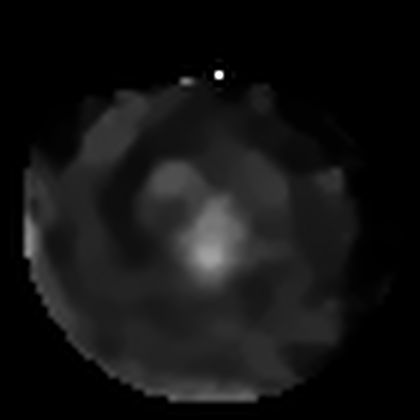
Myocardial perfusion SPECT with Tc-99m sestamibi at rest.
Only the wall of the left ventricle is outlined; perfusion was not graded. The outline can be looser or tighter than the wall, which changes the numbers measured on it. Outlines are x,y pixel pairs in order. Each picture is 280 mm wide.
The front of the chest is at the top and the patient's left on the right.
Transaxial slice 1 of 6, from the top down, 12 mm apart.
Wall outline [213,204,220,206,233,225,233,260,218,275,207,275,192,260,192,231].
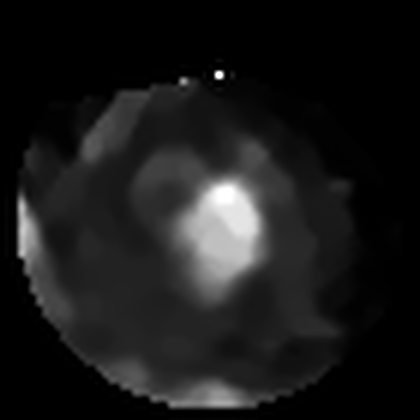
Slice 2.
Wall outline [225,174,236,174,257,195,257,206,263,213,263,254,221,291,207,293,192,272,192,255,174,236,174,225,190,209,200,186].
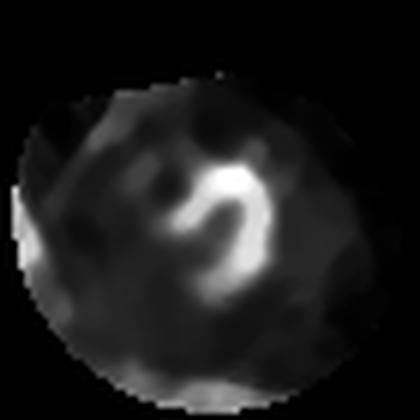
Slice 3.
Wall outline [207,162,248,162,267,180,269,194,275,201,269,260,245,285,230,293,207,293,198,279,215,267,222,254,234,230,233,212,219,209,194,233,172,233,168,229,168,213,185,201,192,188,192,177].
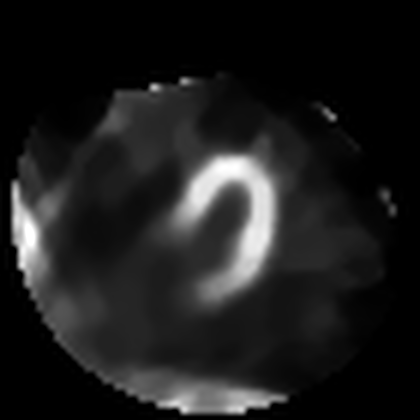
Slice 4.
Wall outline [213,156,254,156,275,177,275,242,261,269,245,285,218,299,206,298,204,285,227,267,234,254,234,237,246,224,246,195,231,185,205,210,197,225,178,227,174,223,174,207,186,194,186,183].
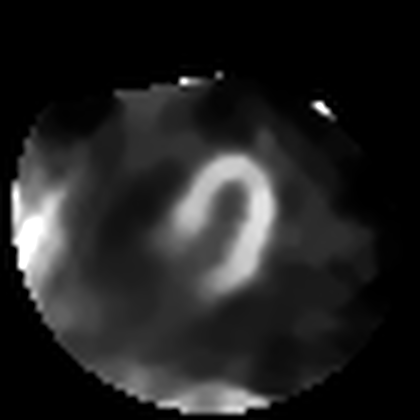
Slice 5.
Wall outline [231,150,260,162,269,171,269,182,275,189,275,236,263,249,257,272,245,285,230,293,213,293,204,279,222,260,222,249,234,236,234,225,246,195,236,185,222,187,215,195,215,212,207,227,182,245,168,236,168,219,186,194,194,174,213,156,224,156].
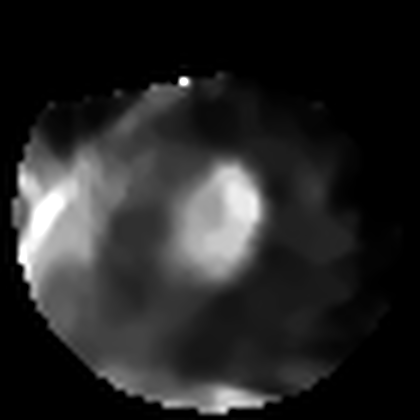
Slice 6.
Wall outline [219,162,236,162,255,180,263,195,263,224,251,243,249,257,224,281,207,281,180,267,168,254,168,243,174,236,174,213].
Outlined in 3D, the left ventricular wall measures 231 mL.